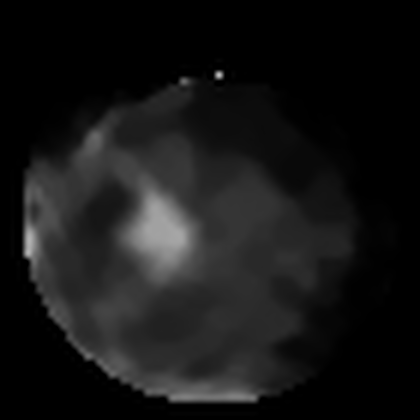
Cardiac SPECT, 99mTc-sestamibi at rest.
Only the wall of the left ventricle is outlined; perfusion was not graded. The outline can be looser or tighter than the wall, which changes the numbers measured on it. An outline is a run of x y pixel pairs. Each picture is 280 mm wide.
The front of the chest is at the top and the patient's left on the right.
Transaxial slice 1 of 7, from the top down, 12 mm apart.
Wall outline 148 192 161 194 191 225 191 248 175 269 159 269 128 238.
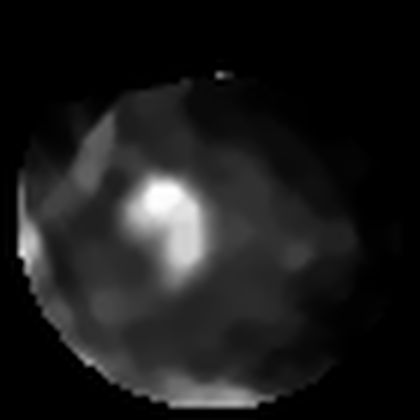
Slice 2.
Wall outline 147 174 170 174 182 180 201 198 209 213 209 254 178 285 162 272 155 242 141 239 126 224 126 201.
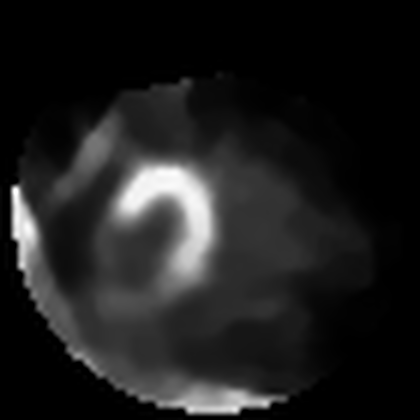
Slice 3.
Wall outline 141 162 188 162 215 189 215 248 203 267 202 279 188 287 166 287 162 283 168 249 180 230 180 219 171 204 159 203 140 221 118 221 114 217 114 195.
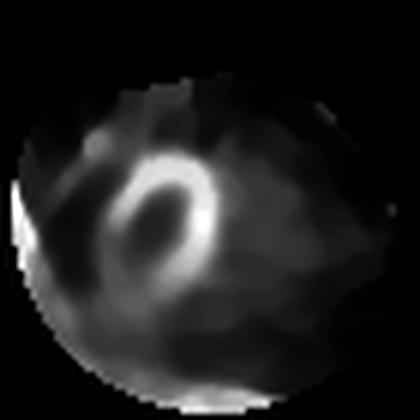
Slice 4.
Wall outline 147 150 182 150 209 164 221 177 221 236 215 243 215 254 207 269 176 293 159 293 150 279 158 264 180 242 180 219 186 212 184 198 176 191 153 191 125 225 112 227 108 223 108 213 132 165.
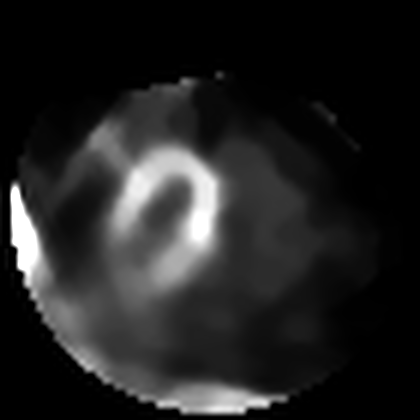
Slice 5.
Wall outline 153 144 182 144 219 174 221 218 215 225 215 248 179 285 164 293 136 293 132 289 133 272 148 263 156 248 172 239 174 225 186 206 186 184 177 179 145 210 137 230 125 243 117 245 108 236 108 219 120 194 120 177 127 164.
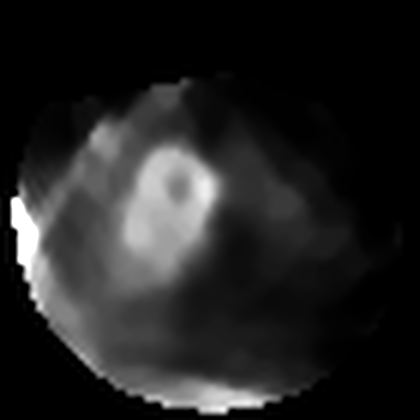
Slice 6.
Wall outline 159 144 176 144 209 164 221 177 221 194 203 225 201 245 164 281 130 287 114 266 114 219 120 212 120 195 132 182 132 171 145 152.
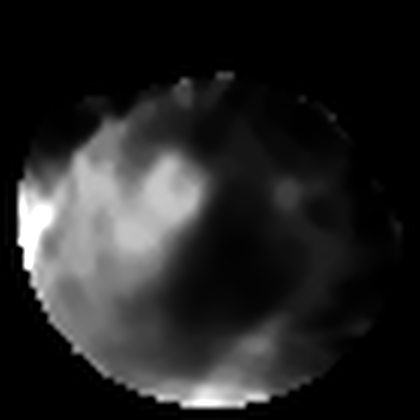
Slice 7.
Wall outline 165 150 173 152 201 180 203 200 195 215 167 243 165 257 151 267 132 254 132 195 146 168.
Outlined in 3D, the left ventricular wall measures 276 mL.